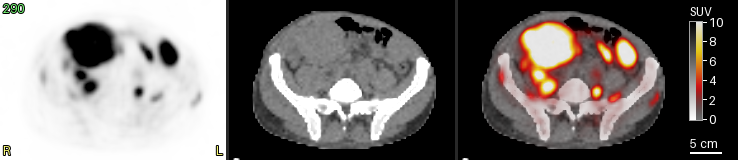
PET/CT with FDG, axial slices, top to bottom.
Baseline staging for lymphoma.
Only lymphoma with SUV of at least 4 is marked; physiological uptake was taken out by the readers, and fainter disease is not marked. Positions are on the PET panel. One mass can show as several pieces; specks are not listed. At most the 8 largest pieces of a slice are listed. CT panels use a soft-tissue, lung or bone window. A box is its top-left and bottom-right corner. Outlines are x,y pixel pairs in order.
Slice 290, pelvis:
- Mainly on the right, crossing the midline, outline [84,23,63,34,63,44,69,56,63,62,63,67,67,69,71,63,74,66,76,83,81,85,81,93,88,97,99,88,99,82,89,75,89,73,93,69,98,69,106,63,114,61,119,53,122,53,122,46,117,44,117,36,111,28,101,23], SUVmax 14.5
- On the left, box (135, 86), (145, 99), SUVmax 10.9
- On the left, outline [140,42,140,51,152,64,155,54,152,48], SUVmax 12.2
- On the left, outline [163,38,157,44,157,55,163,66,172,69,180,57,178,49,167,38], SUVmax 12.8
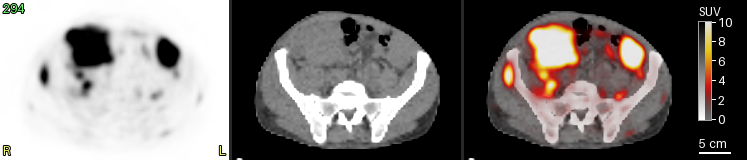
Slice 294, pelvis:
- On the right, box (38, 64), (48, 86), SUVmax 11.7
- On the right, outline [83,25,80,28,69,28,64,36,64,43,71,52,69,68,81,82,79,94,88,97,94,82,87,78,84,73,88,69,111,66,115,62,115,55,109,44,109,31,106,28,98,25], SUVmax 15.5
- On the left, outline [160,36,155,44,155,58,164,69,178,76,176,70,181,60,181,49,170,38], SUVmax 14.3
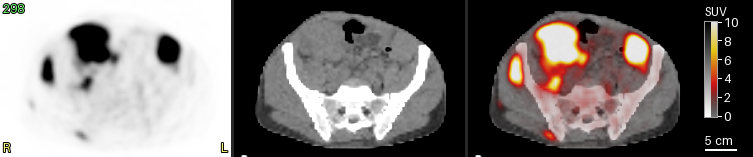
Slice 298, pelvis:
- On the right, box (41, 56), (56, 86), SUVmax 12.8
- On the right, outline [82,23,75,25,69,31,69,40,74,45,76,68,80,71,92,63,95,66,110,63,116,66,119,53,109,46,109,40,112,36,109,34,109,28,99,23], SUVmax 14.9
- On the right, box (76, 76), (94, 91), SUVmax 9.9
- On the right, box (79, 132), (84, 139), SUVmax 5.2
- On the left, outline [163,33,157,37,155,53,157,60,163,66,177,68,180,60,180,43,171,35], SUVmax 14.1
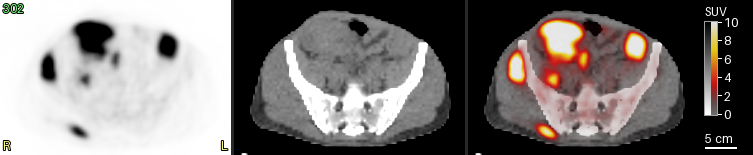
Slice 302, pelvis:
- On the right, outline [50,50,41,61,41,79,53,84,56,81,56,59], SUVmax 13.5
- On the right, outline [82,20,71,29,79,45,79,53,87,61,104,61,109,55,107,44,114,38,114,28,101,20], SUVmax 14.1
- On the right, box (71, 125), (86, 137), SUVmax 9.9
- On the right, box (79, 74), (91, 86), SUVmax 8.5
- Near the midline, box (112, 51), (119, 69), SUVmax 7.8
- On the left, outline [163,33,157,42,157,55,172,61,178,55,178,39,169,33], SUVmax 13.2
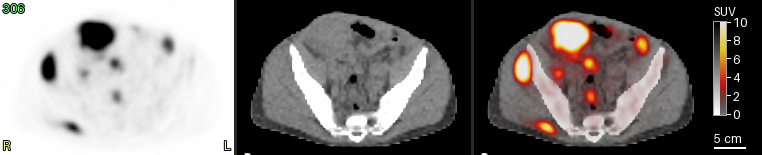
Slice 306, pelvis:
- On the right, outline [47,53,41,61,41,76,49,84,56,81,56,57,52,53], SUVmax 12.9
- On the right, box (64, 122), (81, 132), SUVmax 9.3
- On the right, outline [85,20,79,23,76,30,79,35,79,45,87,51,97,53,102,59,102,58,102,55,117,38,117,31,109,23,103,23,101,20], SUVmax 14.6
- On the right, box (81, 71), (89, 76), SUVmax 5.0
- Near the midline, box (109, 58), (122, 69), SUVmax 8.0
- Near the midline, box (112, 91), (120, 102), SUVmax 5.8
- On the left, box (163, 38), (173, 53), SUVmax 7.5
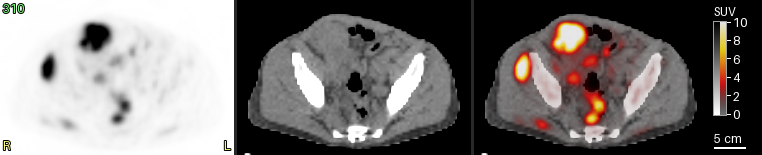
Slice 310, pelvis:
- On the right, box (41, 53), (56, 81), SUVmax 12.1
- On the right, outline [87,23,81,34,79,48,82,51,99,53,112,40,112,29,104,23], SUVmax 13.4
- On the right, box (97, 74), (102, 81), SUVmax 4.6
- Near the midline, outline [120,93,117,97,117,104,120,106,120,110,112,117,116,126,130,111,130,103], SUVmax 8.7
- Near the midline, box (115, 59), (120, 64), SUVmax 4.2
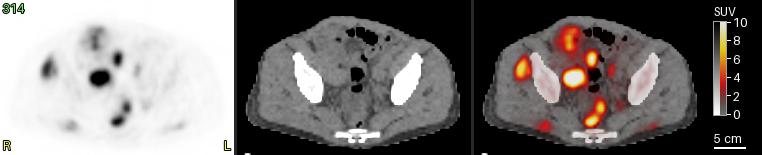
Slice 314, pelvis:
- On the right, box (41, 58), (56, 79), SUVmax 8.5
- On the right, box (89, 28), (102, 51), SUVmax 6.9
- On the right, outline [94,69,89,74,89,83,92,86,101,89,112,83,112,74,109,69], SUVmax 13.4
- Near the midline, box (112, 51), (122, 66), SUVmax 10.9
- Near the midline, outline [122,102,122,113,112,117,112,127,123,125,125,116,132,109,129,102], SUVmax 9.9
These slices show tumour at the level of the pelvis, on both sides; the highest SUV on them is 15.5.
Histology: DLBCL (diffuse large B-cell lymphoma).